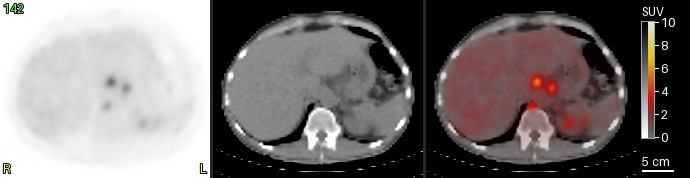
FDG PET/CT cross-sections from the top down: PET, CT and both together.
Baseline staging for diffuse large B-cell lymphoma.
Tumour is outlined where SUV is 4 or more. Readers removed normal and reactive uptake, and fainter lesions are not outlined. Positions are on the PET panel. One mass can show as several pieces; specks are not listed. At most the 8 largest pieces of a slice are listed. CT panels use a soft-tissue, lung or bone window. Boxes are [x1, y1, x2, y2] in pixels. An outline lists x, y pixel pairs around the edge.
{"slice": 142, "level": "abdomen", "tumour": [{"place": "near the midline", "box": [107, 78, 115, 85], "suv_max": 6.0}]}
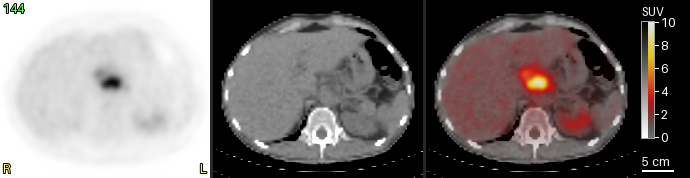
{"slice": 144, "level": "abdomen", "tumour": [{"place": "near the midline", "outline": [98, 70, 95, 75, 100, 79, 100, 87, 103, 90, 120, 90, 122, 88, 123, 79, 119, 75], "suv_max": 9.8}]}
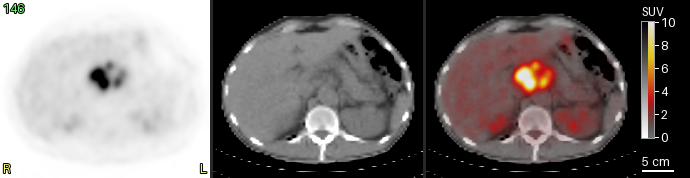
{"slice": 146, "level": "abdomen", "tumour": [{"place": "on both sides of the midline", "outline": [105, 63, 96, 65, 87, 74, 87, 79, 101, 93, 111, 88, 119, 88, 125, 80, 124, 70, 114, 78, 110, 72, 115, 66, 112, 63], "suv_max": 14.1}]}
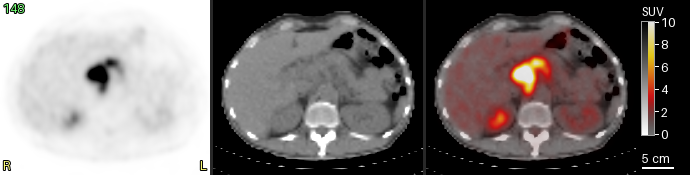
{"slice": 148, "level": "abdomen", "tumour": [{"place": "near the midline", "outline": [106, 57, 101, 62, 91, 65, 85, 73, 85, 79, 97, 86, 97, 91, 101, 95, 108, 91, 110, 72, 116, 70, 121, 73, 123, 71, 116, 57], "suv_max": 15.8}]}
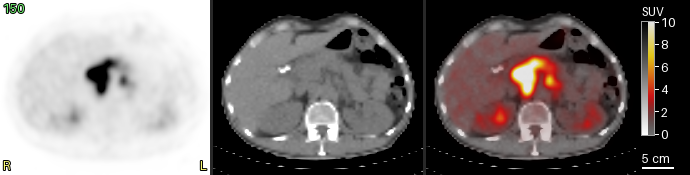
{"slice": 150, "level": "abdomen", "tumour": [{"place": "near the midline", "outline": [106, 57, 85, 71, 85, 79, 92, 84, 95, 94, 100, 99, 110, 87, 110, 72, 126, 69, 116, 57], "suv_max": 15.7}, {"place": "on the left", "box": [120, 73, 130, 88], "suv_max": 7.9}]}
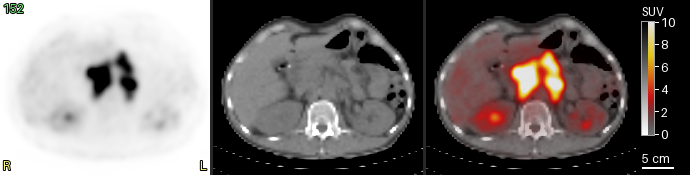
{"slice": 152, "level": "abdomen", "tumour": [{"place": "on both sides of the midline", "outline": [119, 52, 113, 60, 87, 66, 85, 77, 92, 86, 93, 100, 99, 100, 113, 86, 115, 82, 114, 68, 120, 72, 117, 84, 125, 94, 125, 99, 130, 102, 135, 97, 138, 91, 138, 81, 135, 78, 135, 68, 128, 54], "suv_max": 15.0}]}
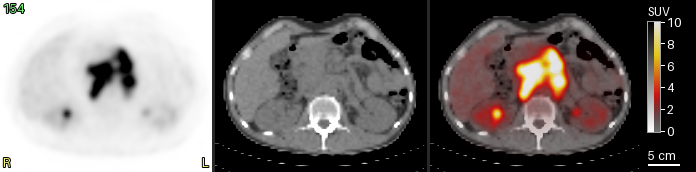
{"slice": 154, "level": "abdomen", "tumour": [{"place": "on both sides of the midline", "outline": [118, 47, 106, 60, 91, 62, 85, 68, 92, 79, 90, 83, 91, 100, 96, 100, 116, 80, 120, 84, 125, 97, 129, 97, 137, 87, 135, 63, 124, 47], "suv_max": 15.1}]}
On these slices: tumour at the level of the abdomen, SUVmax 15.8.